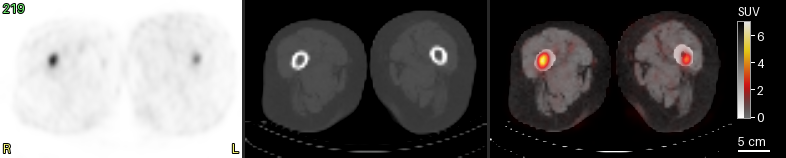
Axial 18F-FDG PET/CT slices; each shows PET in inverted grey, CT and fused PET/CT.
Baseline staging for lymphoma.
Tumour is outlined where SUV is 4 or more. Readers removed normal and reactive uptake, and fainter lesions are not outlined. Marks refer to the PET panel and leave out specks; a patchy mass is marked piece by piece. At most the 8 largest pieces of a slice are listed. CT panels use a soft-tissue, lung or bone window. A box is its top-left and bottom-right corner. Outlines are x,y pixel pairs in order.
Slice 219, thighs: tumour in bone, on the right, box (50, 55), (57, 65), SUVmax 5.8.
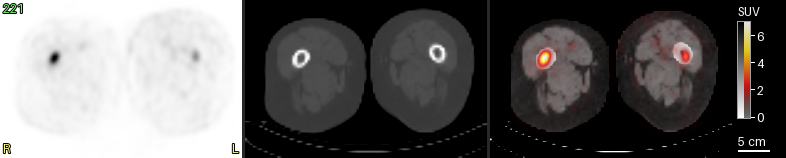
Slice 221, thighs: tumour in bone, on the right, box (50, 53), (60, 63), SUVmax 7.5.
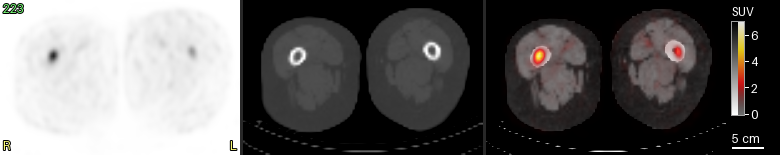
Slice 223, thighs: tumour in bone, on the right, box (50, 52), (58, 60), SUVmax 6.1.
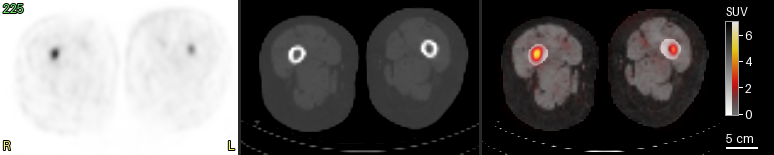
Slice 225, thighs: tumour in bone, on the right, box (53, 50), (58, 58), SUVmax 5.6.
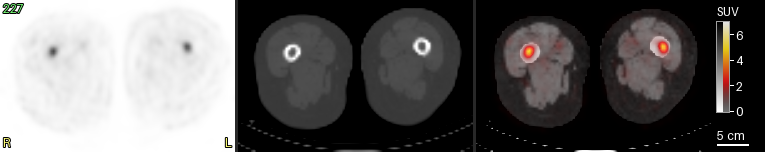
Slice 227, thighs: tumour in bone, on the right, box (50, 50), (55, 55), SUVmax 5.1.
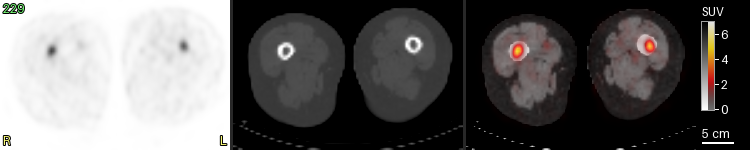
Slice 229, thighs: tumour in bone, on the right, box (50, 47), (55, 55), SUVmax 5.2.
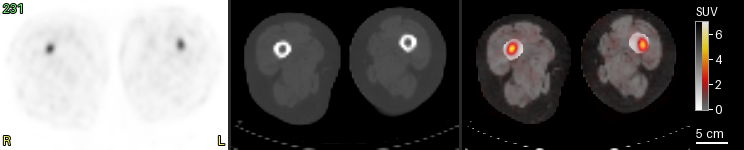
Slice 231, thighs: tumour in bone, on the right, box (48, 45), (53, 52), SUVmax 5.0.
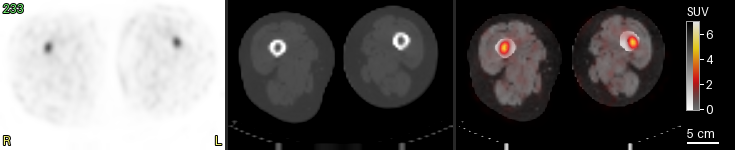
Slice 233, thighs: tumour in bone, on the right, box (45, 45), (50, 50), SUVmax 4.8.
On these slices: tumour at the level of the thighs, in bone, on the right, SUVmax 7.5.
Tissue diagnosis: follicular lymphoma.